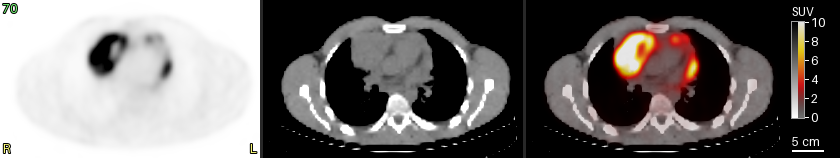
Axial 18F-FDG PET/CT slices; each shows PET in inverted grey, CT and fused PET/CT.
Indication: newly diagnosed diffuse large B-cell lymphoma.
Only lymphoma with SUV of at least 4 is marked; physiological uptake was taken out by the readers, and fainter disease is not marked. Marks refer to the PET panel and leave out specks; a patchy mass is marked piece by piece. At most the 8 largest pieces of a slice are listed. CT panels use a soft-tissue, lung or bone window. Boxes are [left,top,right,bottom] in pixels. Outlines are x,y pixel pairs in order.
Slice 70, chest:
- On the right, outline [105,33,87,54,87,64,98,78,110,75,115,70,123,54,130,47,130,38,125,33], SUVmax 14.7
- On the left, box [160,58,173,80], SUVmax 9.1
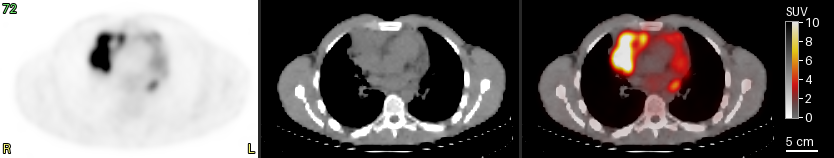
Slice 72, chest:
- On the right, outline [100,33,95,38,95,46,90,51,88,62,93,70,98,70,107,75,113,69,113,54,125,45,125,33,116,35], SUVmax 15.5
- On the left, box [148,80,158,90], SUVmax 5.6
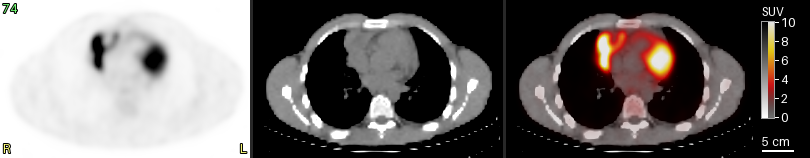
Slice 74, chest: tumour on the right, outline [95,33,90,41,92,66,102,73,105,67,105,54,115,47,120,36,115,33,110,44,106,45,105,36,102,33], SUVmax 14.2.
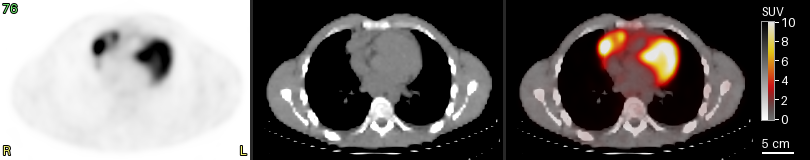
Slice 76, chest: tumour on the right, outline [113,29,92,41,92,54,96,58,101,58,109,50,118,46,121,33], SUVmax 14.9.
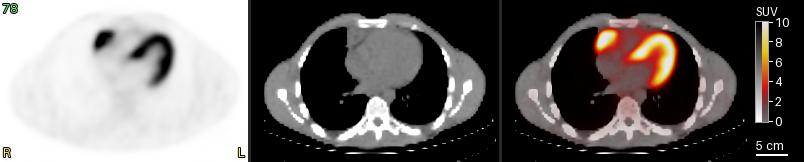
Slice 78, chest: tumour on the right, outline [101,30,95,36,93,43,95,52,105,50,115,42,115,30], SUVmax 13.3.
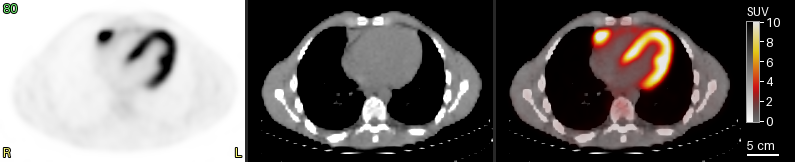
Slice 80, chest: tumour on the right, box [97,30,115,45], SUVmax 14.0.
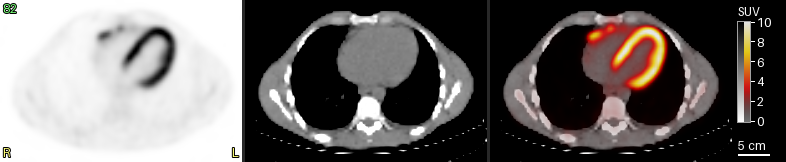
Slice 82, chest: tumour on the right, box [97,30,112,40], SUVmax 7.4.
On these slices: tumour at the level of the chest, on both sides, SUVmax 15.5.